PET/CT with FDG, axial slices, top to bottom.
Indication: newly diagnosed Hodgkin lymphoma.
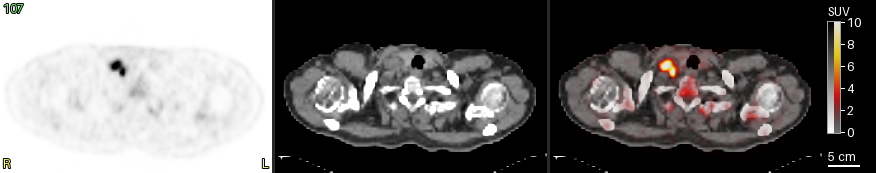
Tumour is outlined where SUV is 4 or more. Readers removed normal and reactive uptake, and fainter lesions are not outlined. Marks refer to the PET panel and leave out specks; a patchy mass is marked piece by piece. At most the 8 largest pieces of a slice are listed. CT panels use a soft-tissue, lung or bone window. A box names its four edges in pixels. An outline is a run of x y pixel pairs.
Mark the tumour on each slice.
Slice 107, lower neck and thoracic inlet: tumour on the right, outline 118 59 112 61 109 68 112 71 118 71 120 76 124 76 127 69, SUVmax 13.6.
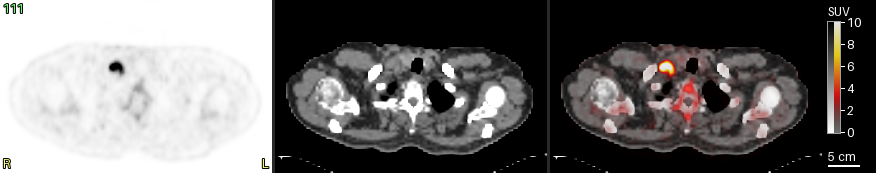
Slice 111, lower neck and thoracic inlet: tumour on the right, box left=109, top=61, right=125, bottom=76, SUVmax 18.7.
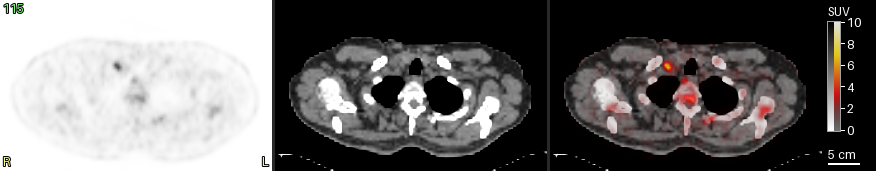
Slice 115, lower neck and thoracic inlet: tumour on the right, box left=114, top=64, right=122, bottom=71, SUVmax 7.5.
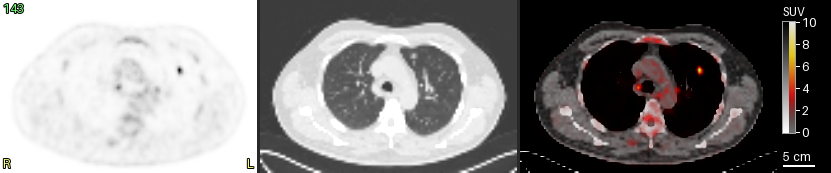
Slice 143, chest: tumour on the left, box left=178, top=66, right=181, bottom=74, SUVmax 10.8.
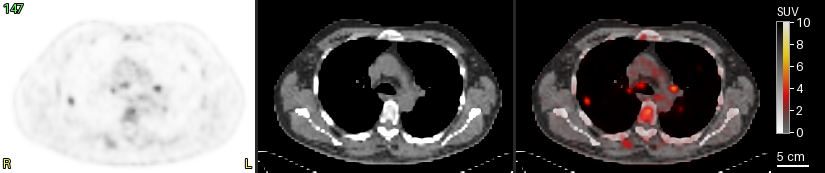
Slice 147, chest: tumour on the right, box left=69, top=99, right=74, bottom=104, SUVmax 5.2; on the left, box left=156, top=86, right=161, bottom=92, SUVmax 6.1.
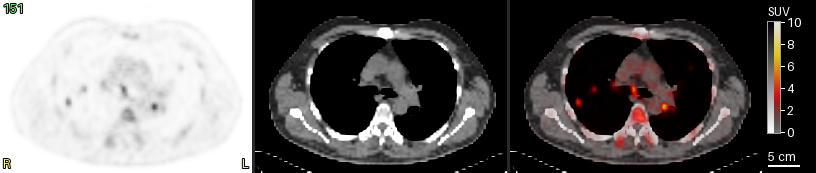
Slice 151, chest: tumour on the right, box left=66, top=99, right=71, bottom=104, SUVmax 4.6; on the left, box left=153, top=104, right=158, bottom=109, SUVmax 7.3.
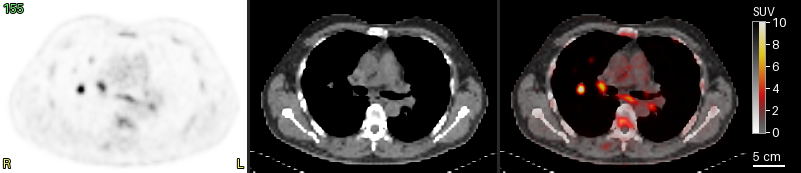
Slice 155, chest: tumour on the right, box left=76, top=84, right=84, bottom=94, SUVmax 12.3; on the right, box left=97, top=81, right=107, bottom=91, SUVmax 8.0; in the mediastinum, near the midline, box left=125, top=97, right=135, bottom=102, SUVmax 6.4; on the left, box left=150, top=104, right=155, bottom=109, SUVmax 4.6.
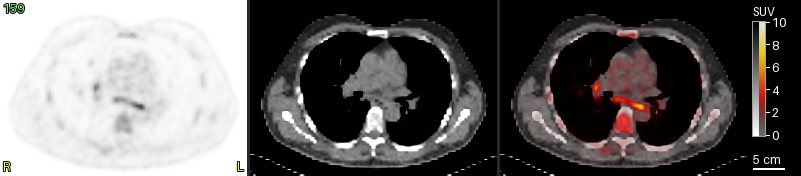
Slice 159, chest: tumour on the right, box left=94, top=84, right=99, bottom=92, SUVmax 5.7; in the mediastinum, on the right, box left=115, top=97, right=120, bottom=102, SUVmax 4.7; in the mediastinum, on the left, box left=130, top=102, right=145, bottom=110, SUVmax 7.6.
On these slices: tumour from the thoracic inlet to the chest, partly in the mediastinum, on both sides, SUVmax 18.7.